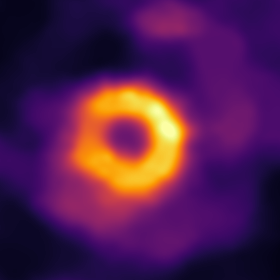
Tc-99m MIBI myocardial perfusion SPECT, CZT camera.
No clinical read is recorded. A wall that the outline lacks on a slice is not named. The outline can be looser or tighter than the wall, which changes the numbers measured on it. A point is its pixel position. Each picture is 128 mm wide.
Short axis, apical third.
Anterior wall at (x: 128, y: 99), lateral wall at (x: 170, y: 141), inferior wall at (x: 128, y: 182) and septum at (x: 85, y: 142).
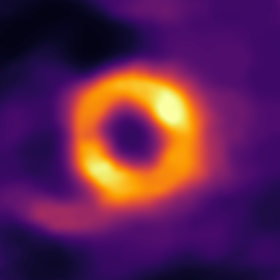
Short axis, mid-ventricle.
Anterior wall at (x: 142, y: 87), lateral wall at (x: 190, y: 137), inferior wall at (x: 142, y: 189) and septum at (x: 86, y: 138).
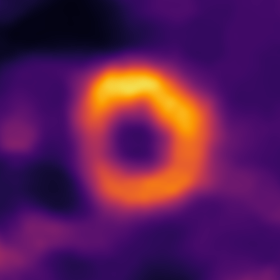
Basal short-axis slice.
Anterior wall at (x: 145, y: 84), lateral wall at (x: 193, y: 136), inferior wall at (x: 145, y: 191) and septum at (x: 91, y: 136).
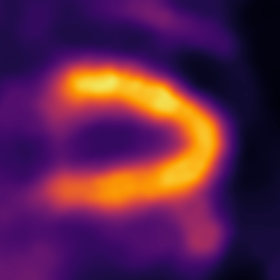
Vertical long axis.
Anterior wall at (x: 133, y: 87), apex at (x: 203, y: 139) and inferior wall at (x: 133, y: 189).
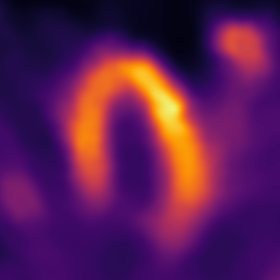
Horizontal long-axis slice.
Apex at (x: 130, y: 74), lateral wall at (x: 189, y: 146) and septum at (x: 86, y: 145).